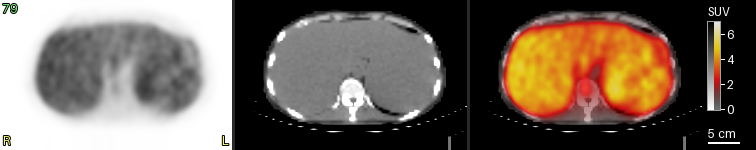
Axial 18F-FDG PET/CT slices; each shows PET in inverted grey, CT and fused PET/CT.
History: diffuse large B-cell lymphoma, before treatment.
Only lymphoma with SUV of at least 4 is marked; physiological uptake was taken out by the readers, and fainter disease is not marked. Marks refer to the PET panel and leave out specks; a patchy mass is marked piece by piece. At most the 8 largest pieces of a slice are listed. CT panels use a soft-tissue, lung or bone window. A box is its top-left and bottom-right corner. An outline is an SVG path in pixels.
Slice 79, abdomen:
- On the left, box (127, 33), (135, 43), SUVmax 4.3
- In the spleen, outline M147 33L145 37L148 40L154 35L155 36L157 46L145 58L137 71L135 90L140 100H154L159 95H168L172 99V107L177 110L182 105H187L190 99L187 84L195 79V71L192 68H182L178 78H170L168 85L159 88L157 80L162 74L169 73L174 65L179 68L182 65V48L175 43L168 55H164L160 51L162 47L160 39L154 33Z, SUVmax 5.5
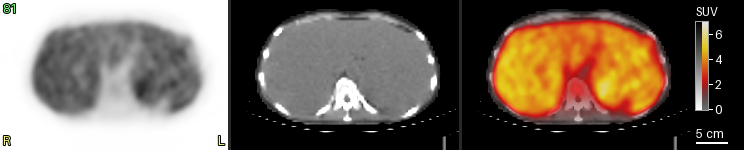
Slice 81, abdomen:
- On the left, box (120, 28), (133, 37), SUVmax 4.3
- In the spleen, outline M144 28L156 30L166 36L168 40L176 46H182L184 48V56L188 58L182 66L190 68L198 78V86L194 88L192 84L184 92V96L190 98V102L178 110L170 108L174 104V94L170 90L160 98H156L152 102H144L136 96L134 82L144 74L140 66L144 64L146 68L156 66L154 58L150 56V50L144 42Z, SUVmax 5.9
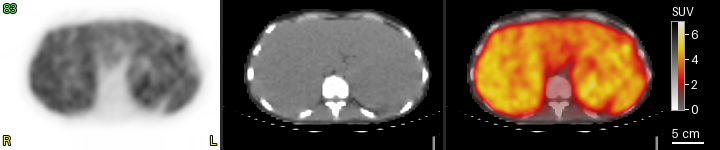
Slice 83, abdomen:
- In the spleen, outline M144 28L137 31L142 44L135 55H148L160 76L154 83L150 73H143L132 84V94L143 105H152L164 95L171 93L170 110H175L193 94L195 87V78H192L185 66L180 64L185 57V46L178 43L172 48L165 43L156 53H152L150 51L155 43L145 34Z, SUVmax 5.6
- On the left, box (150, 28), (163, 40), SUVmax 4.3
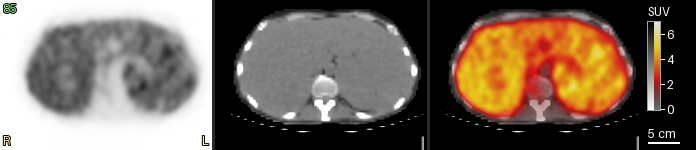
Slice 85, abdomen:
- In the spleen, outline M140 25L137 34L142 42L137 52L152 64L157 74L151 80H148L144 75H136L137 84L130 86V95L146 103L148 108L155 107V102L161 95L168 103L175 100L179 103L186 93L195 87L191 75L181 80L177 74L180 69V59L177 54L182 48L179 45L174 48L169 43H162L157 59L153 60L152 56L147 53V49L152 42V31L147 25Z, SUVmax 6.0
- On the left, box (157, 33), (162, 38), SUVmax 4.1
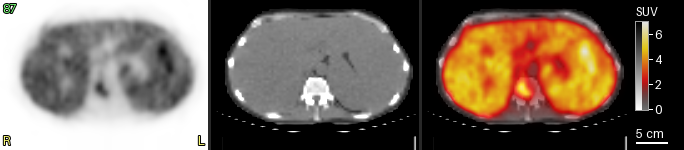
Slice 87, abdomen:
- In bone, near the midline, box (95, 83), (108, 95), SUVmax 5.7
- On the left, outline M136 23L133 25L135 36L120 48L140 50L147 38L156 37L145 25Z, SUVmax 4.7
- In the spleen, outline M159 40L150 51V77L144 83H140L133 77L125 90L131 98L138 100L141 105H146L151 110L158 107L159 97L162 99L160 101L161 108H172L188 92L190 85L188 71L180 73L175 66L173 52L175 48L167 40Z, SUVmax 6.8
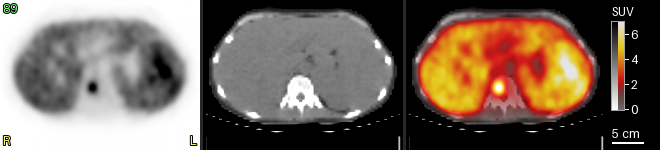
Slice 89, abdomen:
- In bone, near the midline, box (87, 80), (98, 93), SUVmax 8.0
- On the left, box (118, 25), (138, 50), SUVmax 4.8
- In the spleen, outline M153 40L151 43L140 46L142 61L145 64L142 66V77L137 82V87L129 88L127 83L122 84V94L127 99L128 105H135L138 108H159L162 105H167L183 87V77L175 66L178 59L173 51L159 40Z, SUVmax 8.5
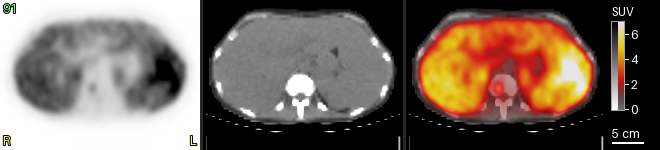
Slice 91, abdomen:
- On the left, outline M125 28L127 39L121 48H127L134 40H137L130 28Z, SUVmax 4.3
- In the spleen, outline M148 38L142 46V54L150 59V61L137 87L128 90L127 99L131 103L145 105L148 102V96L151 93L155 97L152 107L159 108L178 97L185 80V66L169 45Z, SUVmax 12.1
These slices show tumour at the level of the abdomen, mostly in the spleen; the highest SUV on them is 12.1.